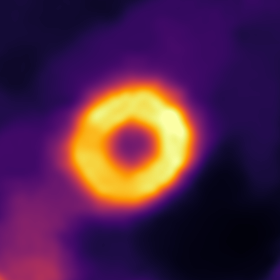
Cardiac SPECT, 99mTc-sestamibi at rest.
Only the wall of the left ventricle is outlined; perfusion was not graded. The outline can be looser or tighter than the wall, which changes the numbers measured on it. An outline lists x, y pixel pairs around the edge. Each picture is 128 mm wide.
On short-axis slices the anterior wall is at the top and the septum on the left; the apex points right on the vertical and up on the horizontal long axis.
Short axis, apical third.
Wall outline [130, 72, 158, 73, 183, 90, 190, 111, 202, 122, 203, 144, 182, 183, 152, 203, 81, 203, 54, 164, 60, 137, 83, 99].
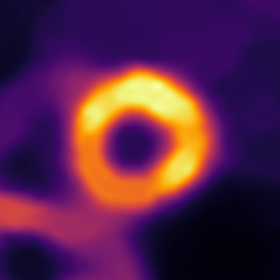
Short axis, mid-ventricle.
Wall outline [130, 62, 174, 71, 197, 89, 218, 121, 215, 159, 205, 171, 202, 183, 150, 210, 92, 211, 78, 195, 68, 171, 69, 101, 103, 71, 118, 70]; cavity [129, 123, 146, 124, 161, 136, 160, 147, 144, 166, 118, 167, 111, 161, 109, 142, 120, 125].
Mean counts as a share of the ventricle's peak: anterior wall 77%, lateral wall 67%, inferior wall 61% and septum 66%.
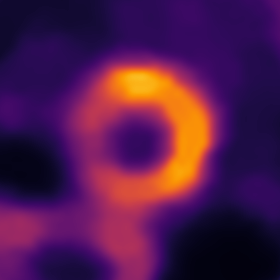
Basal short-axis slice.
Wall outline [117, 60, 165, 60, 185, 70, 219, 116, 219, 134, 208, 161, 207, 179, 200, 189, 186, 200, 170, 201, 141, 219, 117, 218, 89, 197, 79, 139, 73, 127, 80, 91, 92, 86, 98, 72]; cavity [133, 114, 142, 115, 160, 129, 162, 155, 153, 165, 111, 165, 107, 160, 111, 130].
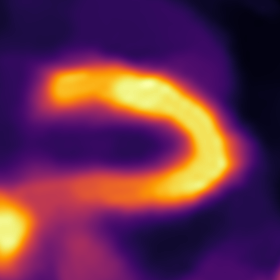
Vertical long axis.
Wall outline [100, 57, 112, 63, 126, 62, 138, 68, 156, 67, 177, 73, 200, 87, 240, 138, 243, 165, 239, 174, 227, 186, 212, 190, 200, 200, 63, 222, 42, 215, 32, 191, 31, 179, 35, 174, 88, 165, 106, 171, 149, 165, 173, 147, 171, 137, 162, 128, 149, 128, 138, 122, 123, 123, 114, 117, 92, 119, 82, 113, 35, 116, 33, 88, 44, 67].
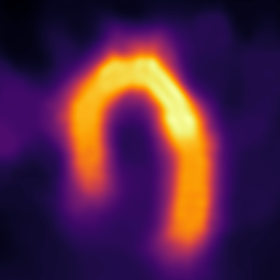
Horizontal long axis.
Wall outline [132, 38, 159, 41, 173, 53, 175, 67, 206, 105, 217, 143, 217, 219, 209, 239, 177, 266, 160, 250, 167, 166, 155, 127, 144, 111, 136, 105, 122, 105, 108, 118, 110, 184, 108, 198, 101, 204, 85, 203, 74, 192, 68, 171, 69, 147, 58, 132, 59, 103, 66, 85, 110, 45].
Volume of the experts' 3D outline of the wall: 251 mL.